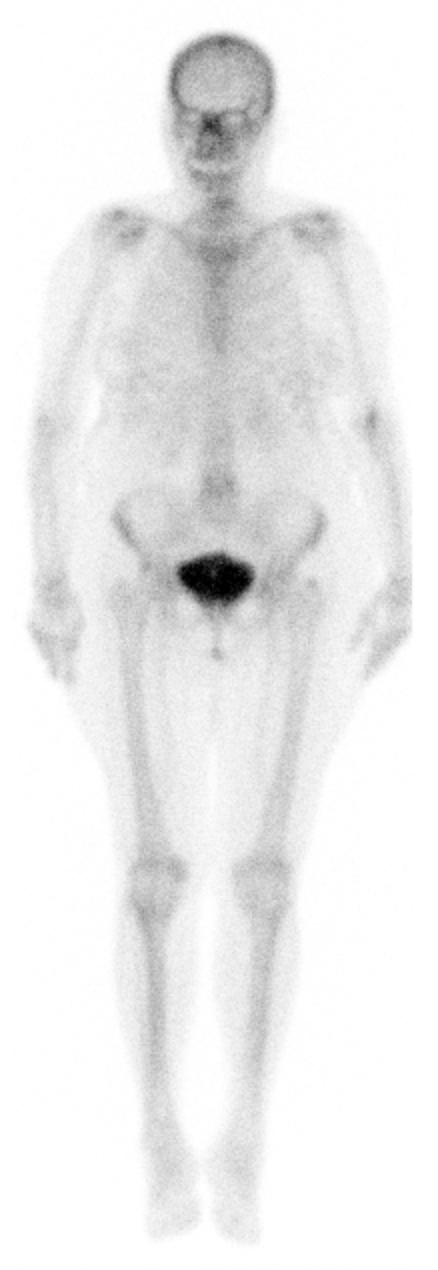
Anterior.
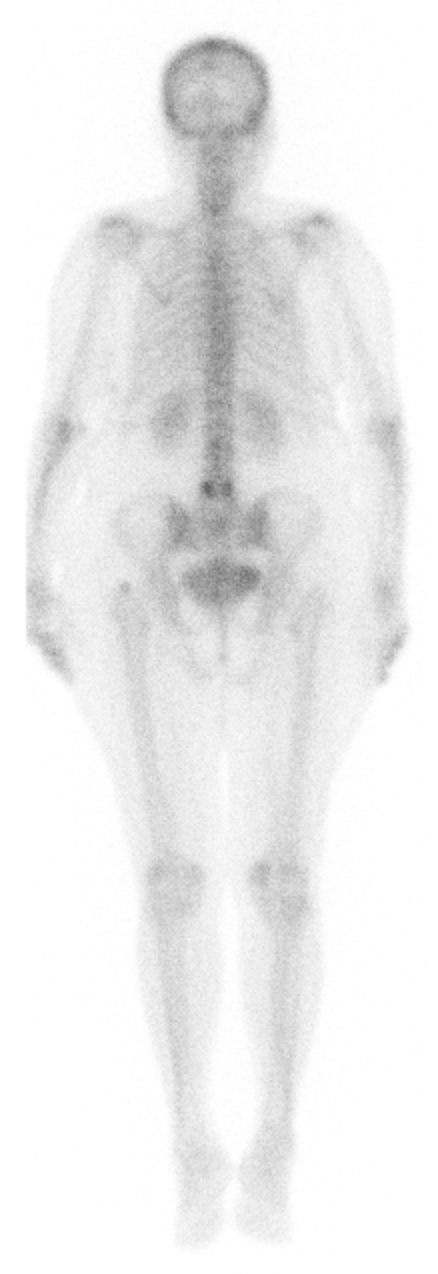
Posterior.
Whole-body bone scintigraphy with Tc-99m MDP.
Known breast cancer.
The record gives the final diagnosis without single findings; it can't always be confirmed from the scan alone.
Diagnosis: no bone metastases.